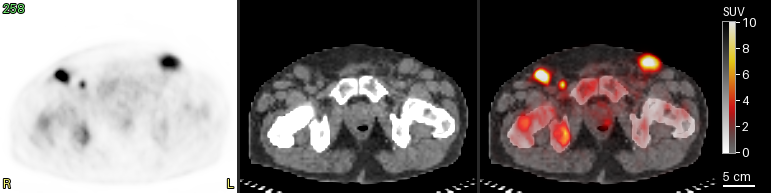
Axial 18F-FDG PET/CT slices; each shows PET in inverted grey, CT and fused PET/CT.
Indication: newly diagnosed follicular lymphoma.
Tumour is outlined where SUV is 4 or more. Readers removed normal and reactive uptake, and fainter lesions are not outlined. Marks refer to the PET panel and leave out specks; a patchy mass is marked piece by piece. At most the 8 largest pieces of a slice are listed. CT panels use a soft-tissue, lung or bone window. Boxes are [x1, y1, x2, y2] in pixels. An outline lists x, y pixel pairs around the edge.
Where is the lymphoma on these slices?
Slice 258, pelvis: tumour in bone, on the right, box [41, 119, 48, 127], SUVmax 4.5; in the groin or lower iliac region, on the right, box [54, 69, 71, 84], SUVmax 18.3; in bone, on the right, box [79, 127, 89, 145], SUVmax 6.9; in the groin or lower iliac region, on the left, box [158, 53, 181, 71], SUVmax 12.8.
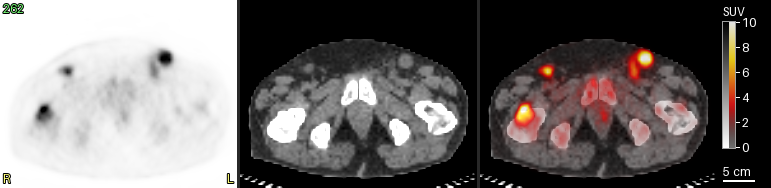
Slice 262, pelvis: tumour on the right, box [36, 104, 54, 124], SUVmax 11.7; in the groin or lower iliac region, on the right, box [61, 66, 74, 76], SUVmax 8.7; in the groin or lower iliac region, on the left, box [150, 61, 158, 76], SUVmax 5.4; in the groin or lower iliac region, on the left, box [156, 51, 173, 66], SUVmax 10.5.
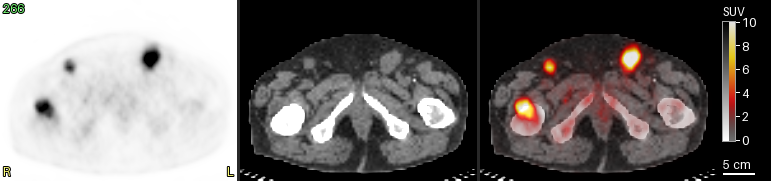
Slice 266, pelvis: tumour on the right, box [36, 99, 54, 120], SUVmax 11.4; in the groin or lower iliac region, on the right, box [64, 61, 74, 74], SUVmax 9.1; in the groin or lower iliac region, on the left, outline [152, 46, 143, 51, 140, 57, 140, 63, 145, 71, 153, 71, 161, 60, 161, 52], SUVmax 15.5.
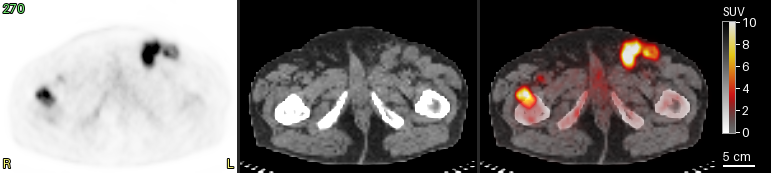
Slice 270, pelvis: tumour on the right, outline [44, 87, 36, 92, 36, 99, 50, 107, 57, 101], SUVmax 11.7; in the groin or lower iliac region, on the left, outline [146, 41, 140, 52, 143, 66, 152, 69, 155, 66, 155, 58, 160, 53, 167, 59, 178, 58, 178, 49, 175, 46, 165, 46, 160, 41], SUVmax 14.6.
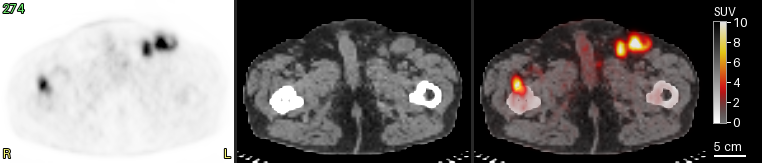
Slice 274, thighs: tumour on the right, box [38, 77, 51, 92], SUVmax 10.3; in the groin or lower iliac region, on the left, outline [155, 36, 154, 43, 142, 42, 143, 56, 152, 56, 154, 49, 172, 51, 179, 44, 175, 41, 169, 43, 165, 36], SUVmax 12.8.
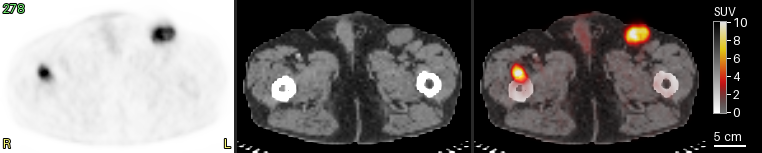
Slice 278, thighs: tumour on the right, box [38, 64, 51, 82], SUVmax 11.4; in the groin or lower iliac region, on the left, outline [159, 25, 153, 28, 153, 34, 150, 36, 153, 43, 172, 41, 176, 29, 172, 25], SUVmax 11.1.
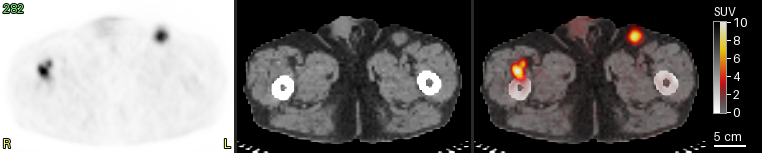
Slice 282, thighs: tumour on the right, box [38, 61, 51, 79], SUVmax 10.7; in the groin or lower iliac region, on the left, box [155, 31, 168, 43], SUVmax 9.3.
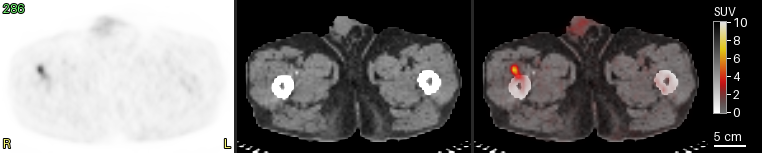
Slice 286, thighs: tumour on the right, box [38, 66, 43, 74], SUVmax 7.1.
These slices show tumour from the pelvis to the thighs, mostly in the groin or lower iliac region, on both sides; the highest SUV on them is 18.3.